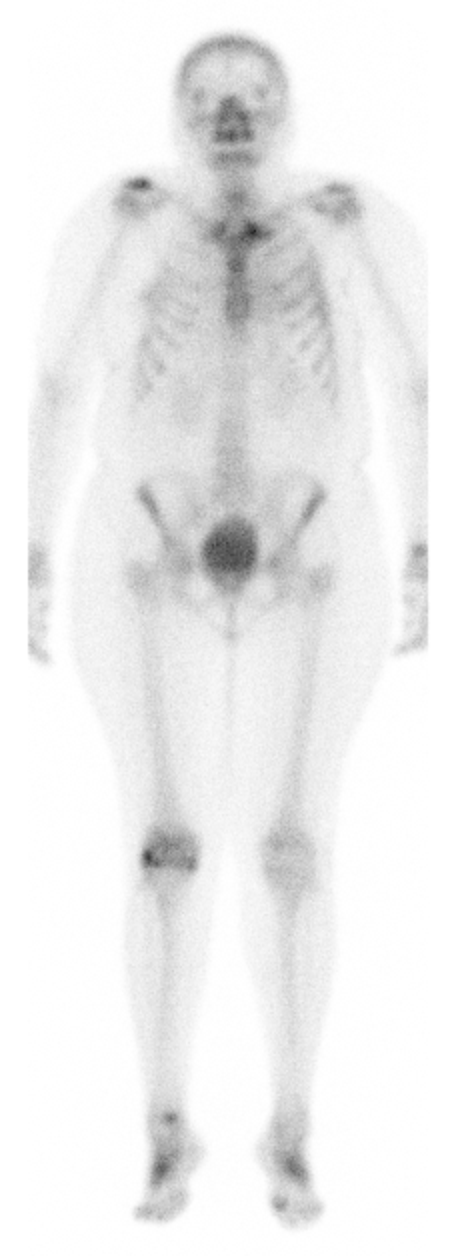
Anterior view.
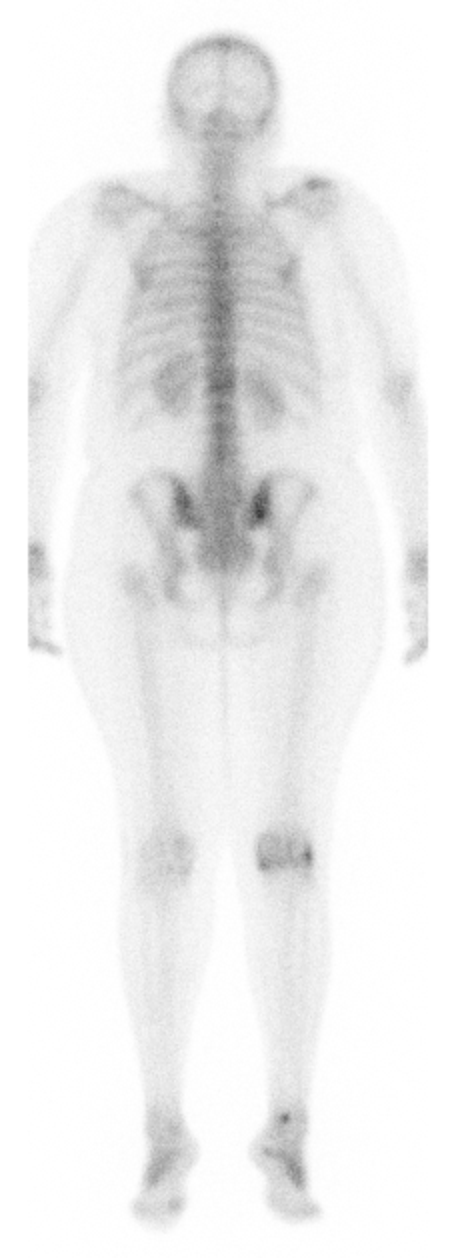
Posterior view.
Planar whole-body bone scan, 99mTc-MDP.
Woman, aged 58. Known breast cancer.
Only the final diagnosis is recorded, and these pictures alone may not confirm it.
Conclusion: no bone metastases.